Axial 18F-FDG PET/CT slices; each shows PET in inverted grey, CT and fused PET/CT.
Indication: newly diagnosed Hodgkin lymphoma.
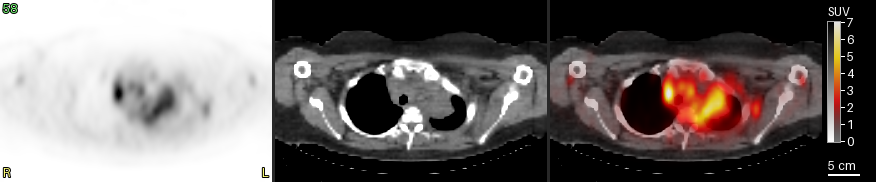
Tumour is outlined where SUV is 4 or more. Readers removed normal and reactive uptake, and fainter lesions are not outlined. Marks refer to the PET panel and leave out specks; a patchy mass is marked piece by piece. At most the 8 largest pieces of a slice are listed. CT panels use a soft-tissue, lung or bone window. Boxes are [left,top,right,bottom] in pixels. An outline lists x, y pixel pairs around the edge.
Slice 58, chest:
- In the mediastinum, on the right, box [115,82,125,102], SUVmax 7.7
- In the mediastinum, near the midline, box [140,88,142,94], SUVmax 4.4
- In the mediastinum, on the left, outline [165, 90, 152, 111, 145, 115, 145, 122, 148, 125, 175, 106, 175, 96, 172, 90], SUVmax 6.0
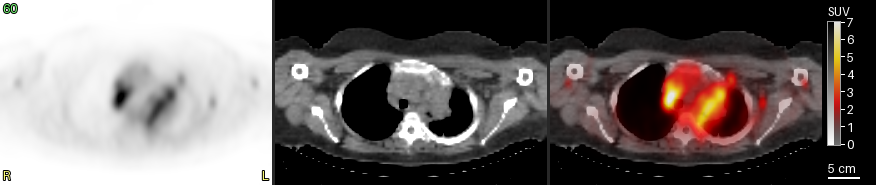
Slice 60, chest:
- In the mediastinum, on the right, box [115,82,130,108], SUVmax 7.9
- In the mediastinum, on the left, outline [168, 90, 164, 97, 152, 103, 152, 109, 147, 116, 148, 125, 152, 125, 167, 110, 167, 107, 175, 99, 175, 91], SUVmax 5.7
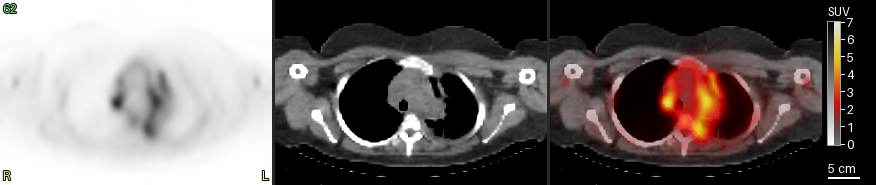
Slice 62, chest:
- In the mediastinum, on the right, box [112,95,122,108], SUVmax 5.9
- In the mediastinum, on the left, outline [150, 90, 152, 111, 150, 118, 145, 123, 145, 132, 148, 135, 156, 132, 152, 126, 152, 119, 162, 107, 162, 98, 154, 90], SUVmax 5.5
- In the mediastinum, on the left, box [162,80,165,90], SUVmax 4.2
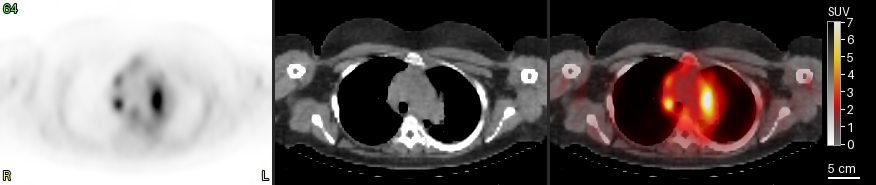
Slice 64, chest:
- In the mediastinum, on the right, box [115,98,122,110], SUVmax 6.4
- In the mediastinum, on the left, box [150,85,165,118], SUVmax 8.5
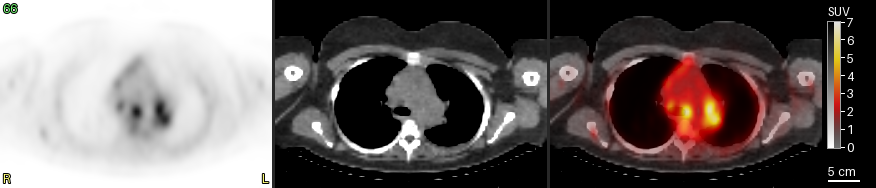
Slice 66, chest:
- In the mediastinum, near the midline, box [132,105,142,120], SUVmax 6.5
- On the left, box [155,100,170,125], SUVmax 6.4
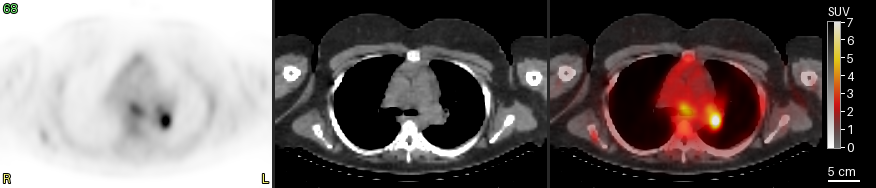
Slice 68, chest:
- In the mediastinum, near the midline, box [130,105,142,115], SUVmax 4.9
- On the left, box [160,110,172,128], SUVmax 8.8
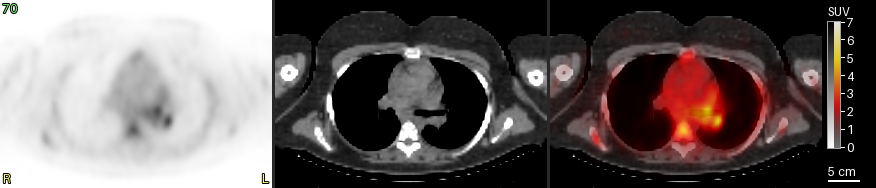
Slice 70, chest:
- On the left, box [152,105,162,118], SUVmax 4.9
- On the left, box [165,115,170,125], SUVmax 5.1
These slices show tumour at the level of the chest, mostly in the mediastinum, on both sides; the highest SUV on them is 8.8.